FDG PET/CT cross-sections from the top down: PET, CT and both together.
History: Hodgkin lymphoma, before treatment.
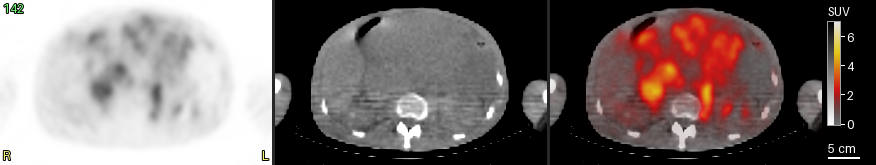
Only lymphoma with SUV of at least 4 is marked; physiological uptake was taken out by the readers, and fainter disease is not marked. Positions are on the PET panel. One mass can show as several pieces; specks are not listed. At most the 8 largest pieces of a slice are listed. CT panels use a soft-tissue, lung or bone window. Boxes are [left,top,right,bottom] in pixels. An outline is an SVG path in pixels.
Slice 142, abdomen: tumour on the right, box [95,85,110,97], SUVmax 4.7; on the right, box [117,65,122,73], SUVmax 4.5; on the left, box [152,87,160,100], SUVmax 4.8.
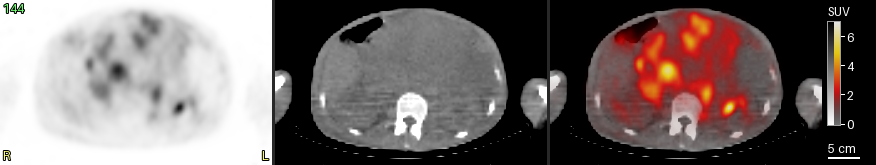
Slice 144, abdomen: tumour on the right, box [110,62,125,80], SUVmax 6.1; near the midline, box [135,37,142,47], SUVmax 4.5; on the left, box [155,90,160,100], SUVmax 4.7.
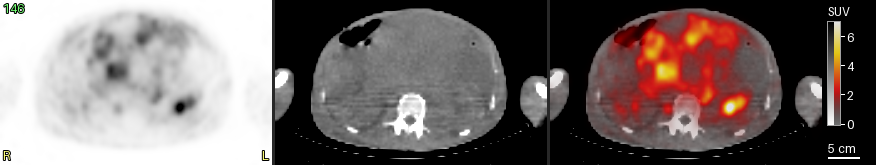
Slice 146, abdomen: tumour on the right, outline M110 37L106 47L97 51V57L104 58L107 55V49L112 45L111 37Z, SUVmax 4.8; on the right, box [107,63,127,80], SUVmax 6.1; near the midline, box [137,32,150,45], SUVmax 5.1.
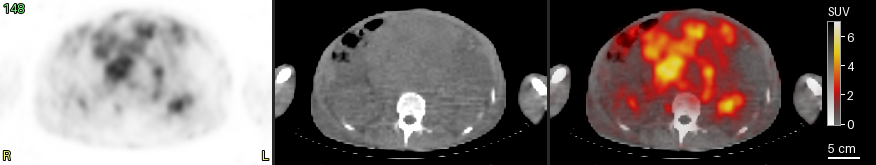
Slice 148, abdomen: tumour on the right, box [97,47,107,58], SUVmax 4.5; on the right, outline M122 53L107 66V77L114 83L124 80L132 67V58Z, SUVmax 5.8; near the midline, box [130,45,137,52], SUVmax 4.2; on the left, box [137,27,152,38], SUVmax 5.1; on the left, box [155,68,162,77], SUVmax 4.8.
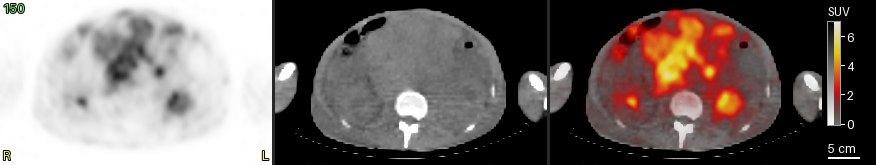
Slice 150, abdomen: tumour mainly on the right, crossing the midline, outline M133 25L135 36L122 46L117 56L110 60L107 66V74L113 85L130 77V69L137 67L138 58L150 59H151L145 54V46L137 38L142 28Z, SUVmax 6.2; on the left, box [145,23,150,30], SUVmax 4.4; on the left, box [155,67,165,78], SUVmax 5.7.
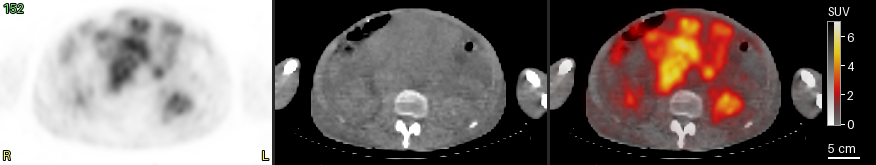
Slice 152, abdomen: tumour mainly on the right, crossing the midline, outline M126 37L120 45L122 54L112 63V87L114 88H119L130 77L132 69L137 67V60L132 56L134 55L140 60H147L145 43L136 37Z, SUVmax 5.8; near the midline, box [132,20,147,33], SUVmax 4.8; on the left, box [155,70,162,75], SUVmax 4.6.
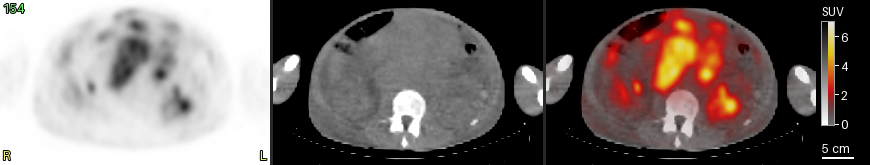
Slice 154, abdomen: tumour near the midline, outline M129 37L120 48L117 61L112 69V84L116 88L130 79L138 64L144 63L150 54V48L144 40L139 37Z, SUVmax 5.9; near the midline, box [132,22,143,30], SUVmax 5.2; on the left, box [155,67,165,80], SUVmax 6.0.
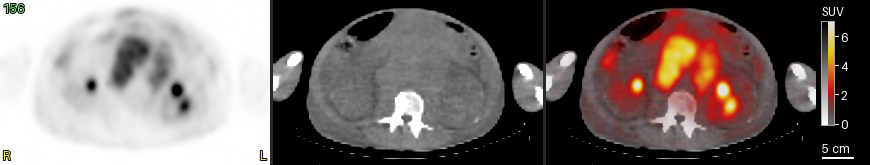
Slice 156, abdomen: tumour near the midline, outline M129 37L117 51V64L112 74V81L116 85H124L133 76V66L139 65L150 54V46L146 42L136 37Z, SUVmax 6.1; on the left, outline M160 57L157 64L160 68L152 80H162L168 74L163 66L165 61Z, SUVmax 4.7.
On these slices: tumour at the level of the abdomen, on both sides, SUVmax 6.2.